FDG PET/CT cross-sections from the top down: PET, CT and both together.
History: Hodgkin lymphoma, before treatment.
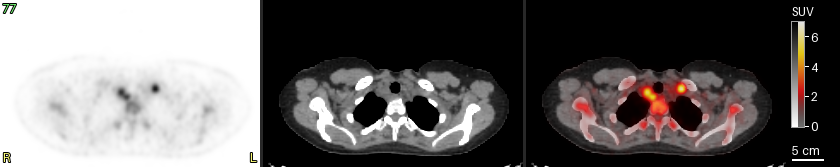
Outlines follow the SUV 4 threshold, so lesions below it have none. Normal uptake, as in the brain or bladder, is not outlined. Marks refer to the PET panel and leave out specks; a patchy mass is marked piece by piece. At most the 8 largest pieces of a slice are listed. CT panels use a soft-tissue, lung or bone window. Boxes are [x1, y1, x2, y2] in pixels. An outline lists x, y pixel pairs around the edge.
{"slice": 77, "level": "lower neck and thoracic inlet", "tumour": [{"place": "on the right", "box": [118, 89, 130, 101], "suv_max": 5.6}, {"place": "on the left", "box": [152, 85, 159, 92], "suv_max": 6.5}]}
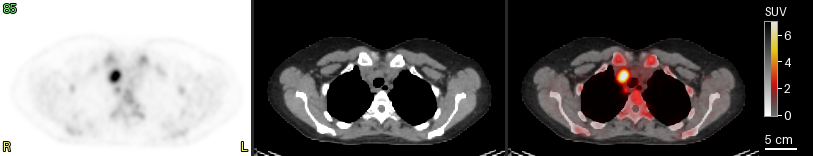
{"slice": 85, "level": "chest", "tumour": [{"place": "in the mediastinum, on the right", "box": [110, 70, 121, 82], "suv_max": 8.7}]}
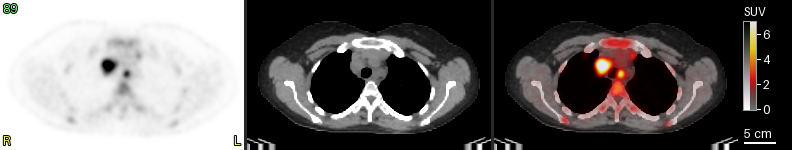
{"slice": 89, "level": "chest", "tumour": [{"place": "in the mediastinum, on the right", "box": [102, 60, 117, 73], "suv_max": 9.7}, {"place": "in the mediastinum, near the midline", "box": [125, 72, 130, 77], "suv_max": 6.3}]}
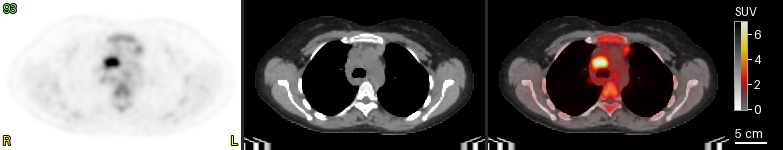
{"slice": 93, "level": "chest", "tumour": [{"place": "in the mediastinum, on the right", "box": [104, 57, 120, 69], "suv_max": 8.3}]}
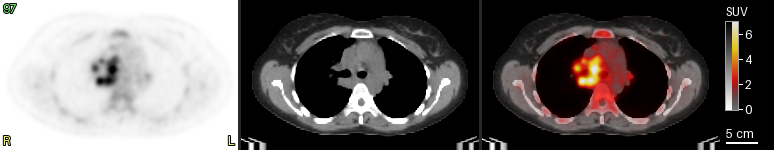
{"slice": 97, "level": "chest", "tumour": [{"place": "on the right", "box": [92, 65, 98, 72], "suv_max": 5.2}, {"place": "in the mediastinum, on the right", "outline": [115, 57, 106, 65, 108, 66, 106, 69, 108, 74, 105, 77, 98, 77, 96, 79, 98, 86, 103, 84, 105, 86, 111, 86, 116, 82, 118, 67, 116, 63, 118, 62, 118, 58], "suv_max": 7.6}]}
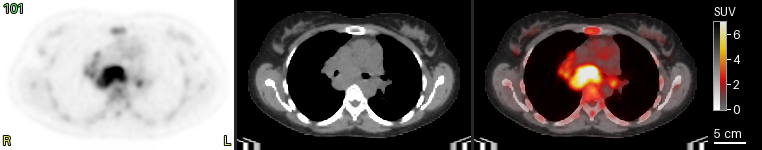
{"slice": 101, "level": "chest", "tumour": [{"place": "in the mediastinum, near the midline", "outline": [111, 65, 102, 71, 101, 76, 97, 79, 97, 85, 99, 87, 109, 87, 116, 82, 126, 82, 125, 69, 119, 65], "suv_max": 12.2}]}
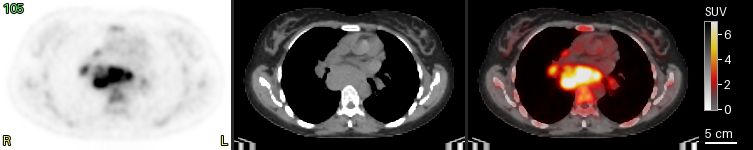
{"slice": 105, "level": "chest", "tumour": [{"place": "on the right", "box": [82, 67, 87, 74], "suv_max": 5.4}, {"place": "in the mediastinum, on both sides of the midline", "outline": [99, 67, 92, 80, 92, 85, 98, 89, 128, 82, 133, 79, 133, 74, 130, 70, 122, 69, 120, 67, 108, 67, 104, 70], "suv_max": 9.3}]}
On these slices: tumour from the thoracic inlet to the chest, mostly in the mediastinum, on both sides, SUVmax 12.2.